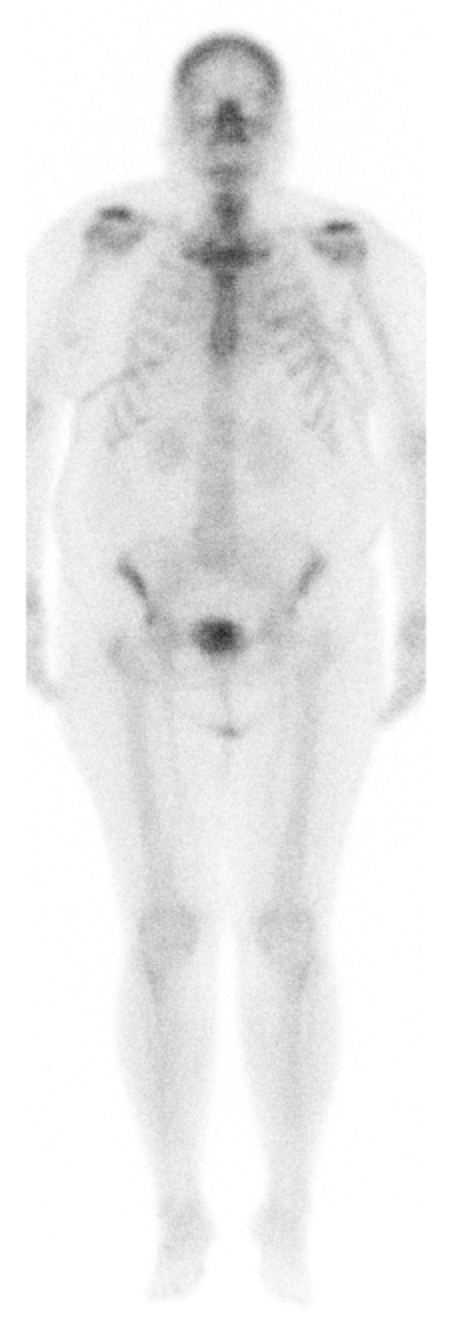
Anterior.
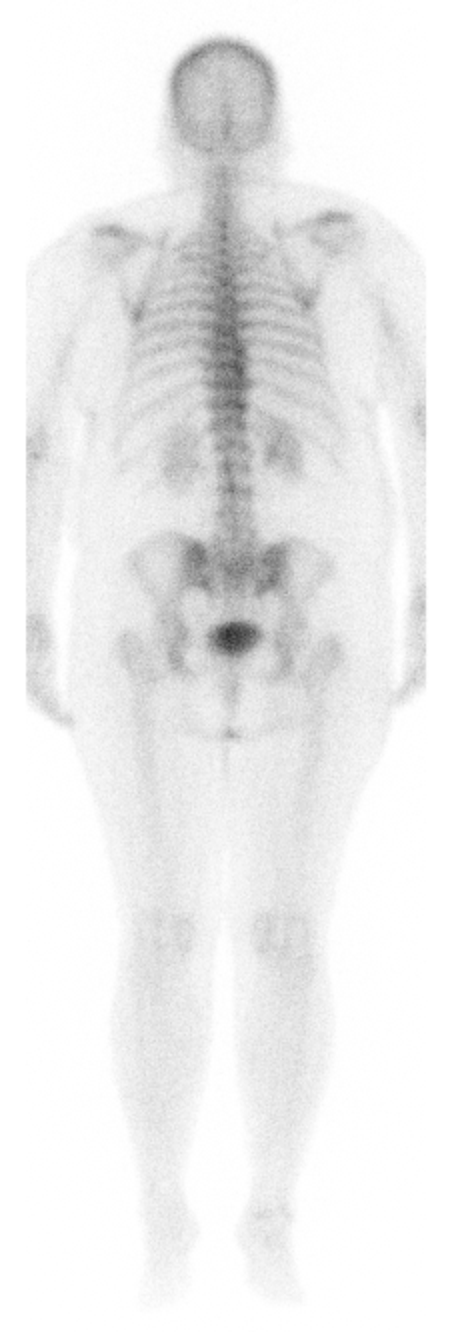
Posterior.
Bone scintigraphy of the whole body.
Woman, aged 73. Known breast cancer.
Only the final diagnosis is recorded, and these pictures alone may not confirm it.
Diagnosis: no bone metastases.